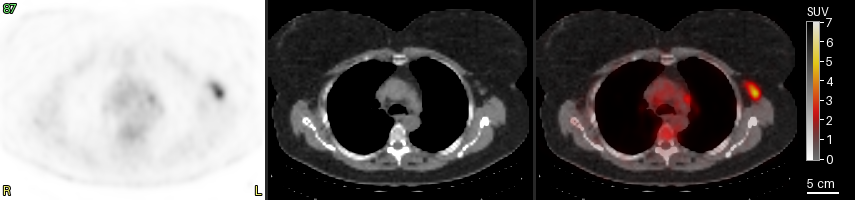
FDG PET/CT cross-sections from the top down: PET, CT and both together.
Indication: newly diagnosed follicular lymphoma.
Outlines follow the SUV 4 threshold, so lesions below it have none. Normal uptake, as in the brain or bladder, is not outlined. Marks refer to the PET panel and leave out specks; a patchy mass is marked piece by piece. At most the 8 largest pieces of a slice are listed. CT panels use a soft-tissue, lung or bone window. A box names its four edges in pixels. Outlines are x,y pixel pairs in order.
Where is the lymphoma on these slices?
Slice 87, chest: tumour in the axilla, on the left, box left=215, top=88, right=223, bottom=97, SUVmax 5.4.
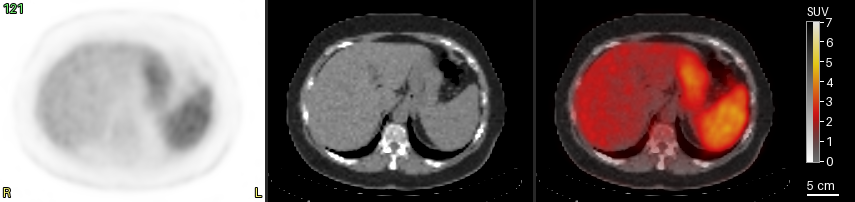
Slice 121, abdomen: tumour in the spleen, box left=187, top=125, right=195, bottom=132, SUVmax 4.3.
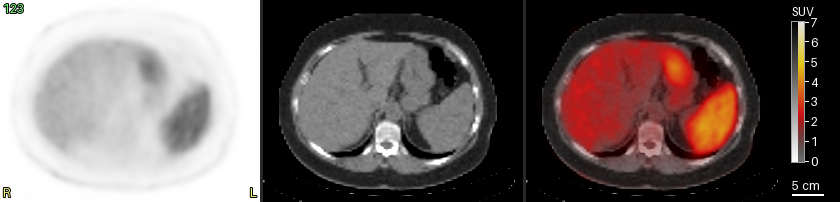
Slice 123, abdomen: tumour in the spleen, outline [186,115,178,117,172,127,182,135,185,132], SUVmax 4.4; in the spleen, box left=192, top=125, right=200, bottom=135, SUVmax 4.2.
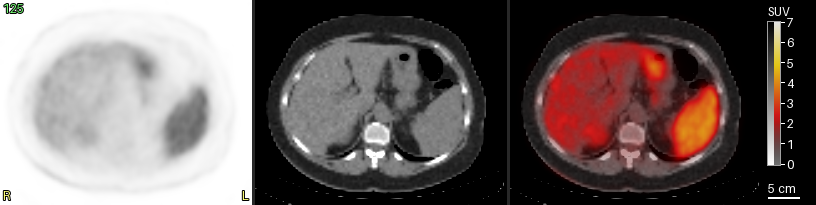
Slice 125, abdomen: tumour in the spleen, box left=172, top=130, right=177, bottom=137, SUVmax 4.1; in the spleen, box left=190, top=127, right=195, bottom=137, SUVmax 4.2; in the spleen, box left=195, top=113, right=204, bottom=125, SUVmax 4.2.
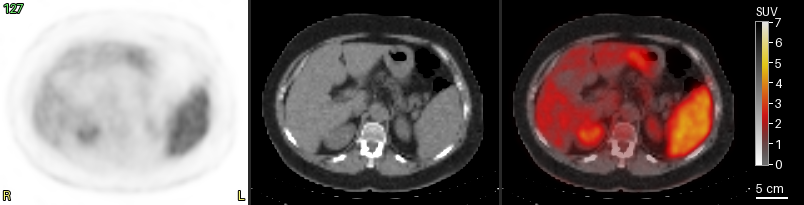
Slice 127, abdomen: tumour in the spleen, outline [181,115,178,120,178,128,175,131,176,140,185,132,185,127,190,125,190,120], SUVmax 4.4; in the spleen, box left=195, top=110, right=203, bottom=120, SUVmax 4.2; in the spleen, box left=196, top=125, right=205, bottom=133, SUVmax 4.2; in the spleen, box left=203, top=98, right=205, bottom=105, SUVmax 4.2.
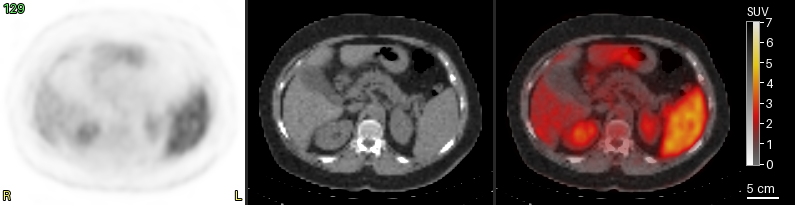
Slice 129, abdomen: tumour in the spleen, box left=170, top=140, right=178, bottom=150, SUVmax 4.3; in the spleen, box left=177, top=117, right=183, bottom=123, SUVmax 4.1; in the spleen, box left=177, top=130, right=187, bottom=138, SUVmax 4.3; in the spleen, outline [201,99,200,111,190,113,191,121,196,118,200,122,198,136,203,131,203,111,205,109,205,101], SUVmax 4.4.
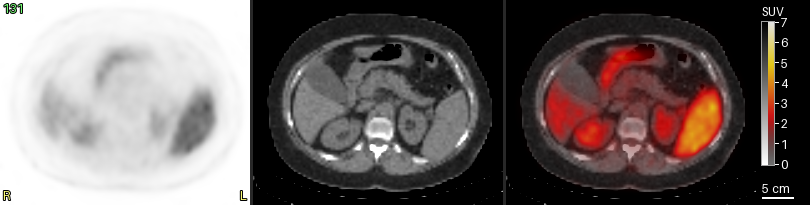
Slice 131, abdomen: tumour in the spleen, outline [183,122,180,144,186,143,188,151,194,144,188,141,188,139,199,126,193,125,189,129], SUVmax 4.3; in the spleen, outline [204,101,202,111,199,112,193,107,193,115,207,115,210,112,210,106], SUVmax 4.7.
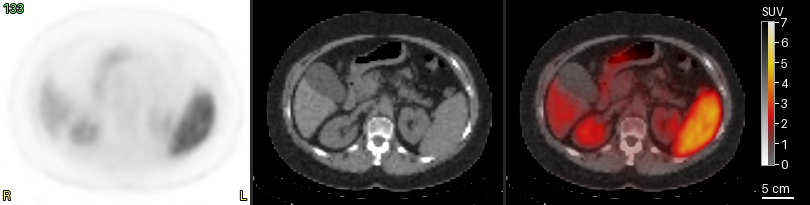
Slice 133, abdomen: tumour in the spleen, box left=180, top=132, right=188, bottom=148, SUVmax 4.4; in the spleen, outline [194,119,190,123,190,134,195,144,206,131,205,130,199,135,195,131,197,123], SUVmax 4.4; in the spleen, box left=197, top=105, right=210, bottom=122, SUVmax 4.5.
On these slices: tumour from the chest to the abdomen, in the spleen, on the left, SUVmax 5.4.